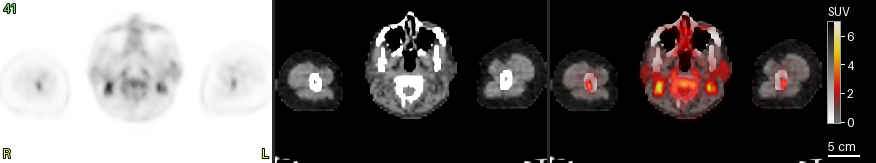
PET/CT with FDG, axial slices, top to bottom.
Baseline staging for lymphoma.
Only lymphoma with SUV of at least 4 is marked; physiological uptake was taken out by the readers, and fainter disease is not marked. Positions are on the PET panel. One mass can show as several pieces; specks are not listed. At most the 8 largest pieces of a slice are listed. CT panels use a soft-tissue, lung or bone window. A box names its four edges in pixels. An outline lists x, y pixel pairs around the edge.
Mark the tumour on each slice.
Slice 41, neck: tumour on the right, box left=107, top=81, right=112, bottom=92, SUVmax 6.3; on the left, box left=158, top=84, right=160, bottom=91, SUVmax 5.5.
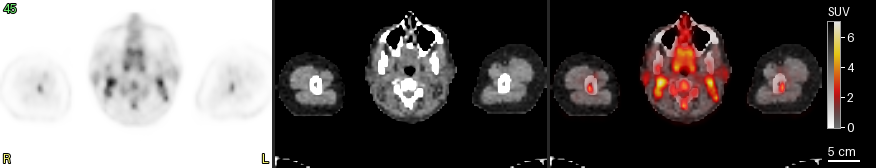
Slice 45, neck: tumour on the right, box left=107, top=79, right=117, bottom=94, SUVmax 6.7; on the left, box left=158, top=79, right=163, bottom=87, SUVmax 6.1.
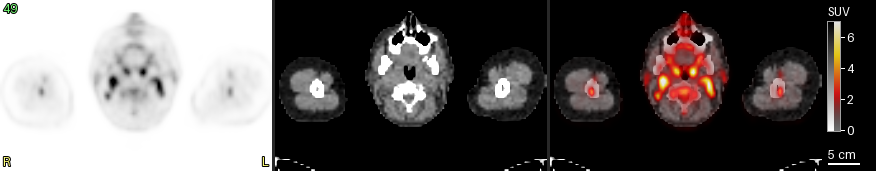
Slice 49, neck: tumour on the right, box left=109, top=77, right=119, bottom=89, SUVmax 8.6; on the left, box left=153, top=79, right=163, bottom=94, SUVmax 7.9.
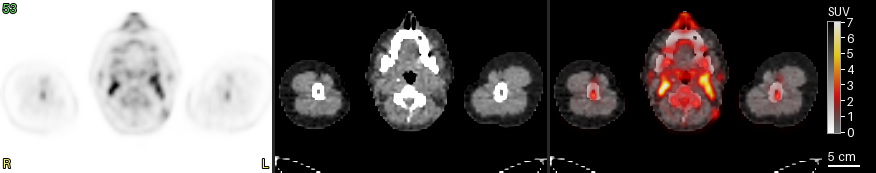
Slice 53, neck: tumour on the right, box left=109, top=81, right=119, bottom=94, SUVmax 7.9; on the left, outline [156, 74, 150, 77, 150, 83, 155, 85, 155, 91, 162, 97, 163, 90], SUVmax 6.6.
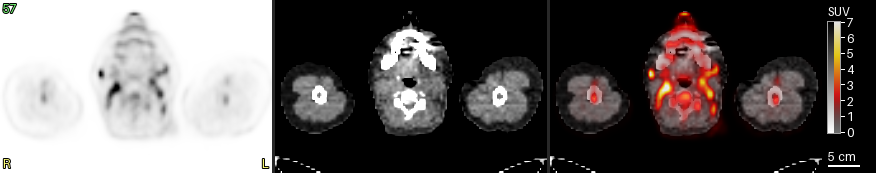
Slice 57, neck: tumour on the right, outline [115, 81, 109, 90, 110, 99, 122, 89], SUVmax 7.7; on the left, box left=150, top=79, right=155, bottom=86, SUVmax 5.1; on the left, box left=158, top=89, right=163, bottom=97, SUVmax 5.7.
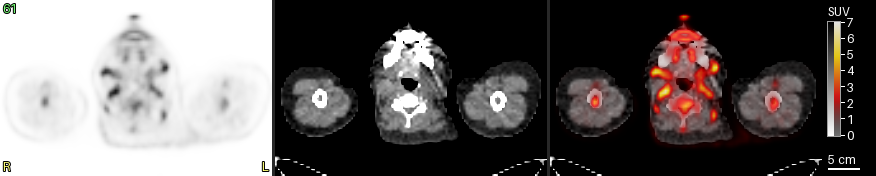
Slice 61, neck: tumour on the right, box left=109, top=87, right=119, bottom=97, SUVmax 6.4.
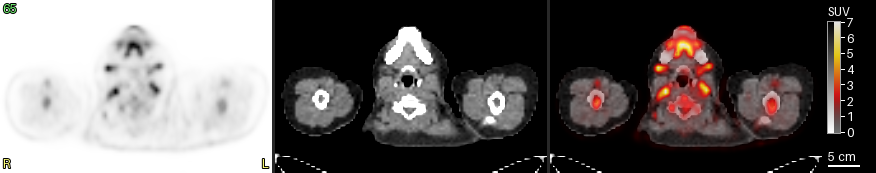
Slice 65, neck: tumour on the right, box left=109, top=89, right=119, bottom=97, SUVmax 6.9; on the left, box left=150, top=84, right=160, bottom=94, SUVmax 6.4.
These slices show tumour at the level of the neck, on both sides; the highest SUV on them is 8.6.
Tissue diagnosis: follicular lymphoma.